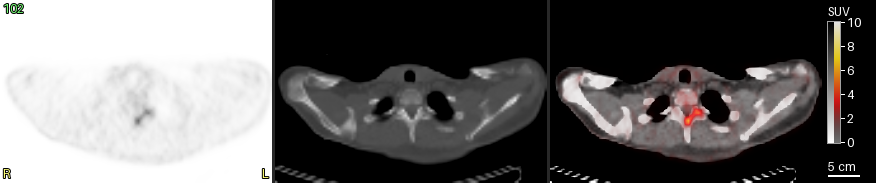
PET/CT with FDG, axial slices, top to bottom.
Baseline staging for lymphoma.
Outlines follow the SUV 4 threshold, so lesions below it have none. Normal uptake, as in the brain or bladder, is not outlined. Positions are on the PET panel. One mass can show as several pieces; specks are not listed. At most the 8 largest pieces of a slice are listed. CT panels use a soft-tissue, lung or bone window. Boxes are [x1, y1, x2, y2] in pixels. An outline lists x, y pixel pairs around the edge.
Slice 102, lower neck and thoracic inlet: tumour in bone, near the midline, box [135, 117, 142, 125], SUVmax 5.9.
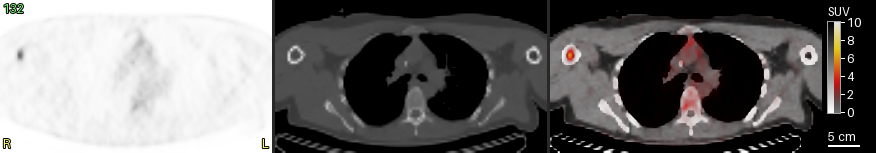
Slice 132, chest: tumour in bone, on the right, box [18, 51, 23, 59], SUVmax 6.4.
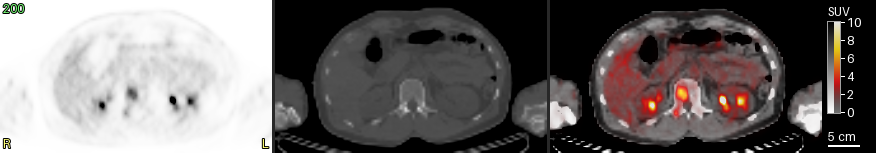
Slice 200, abdomen: tumour in bone, near the midline, box [127, 87, 137, 99], SUVmax 7.5.
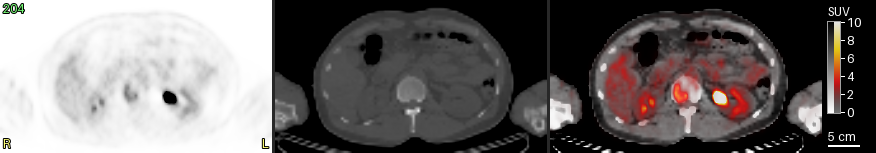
Slice 204, abdomen: tumour in bone, on the right, box [125, 87, 132, 102], SUVmax 5.7.
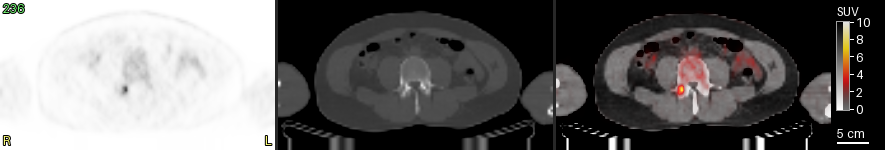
Slice 236, abdomen: tumour in bone, on the right, box [122, 87, 127, 94], SUVmax 7.9.
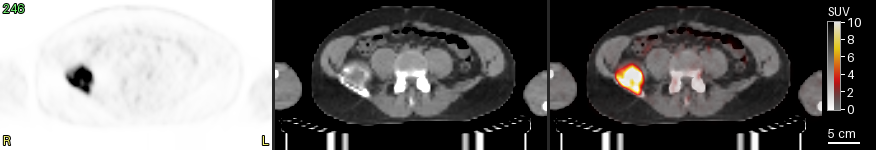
Slice 246, abdomen: tumour on the right, outline [83, 64, 72, 69, 66, 77, 72, 87, 89, 94, 94, 84, 94, 77], SUVmax 15.6.
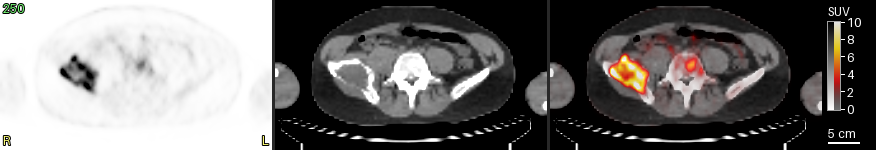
Slice 250, pelvis:
- On the right, outline [72, 56, 65, 66, 59, 69, 61, 76, 74, 86, 82, 86, 94, 94, 94, 86, 99, 74, 89, 64, 83, 64, 78, 56], SUVmax 15.5
- In bone, near the midline, box [137, 61, 145, 69], SUVmax 6.0
These slices show tumour from the thoracic inlet to the pelvis, partly in bone; the highest SUV on them is 15.6.
Tissue diagnosis: DLBCL (diffuse large B-cell lymphoma).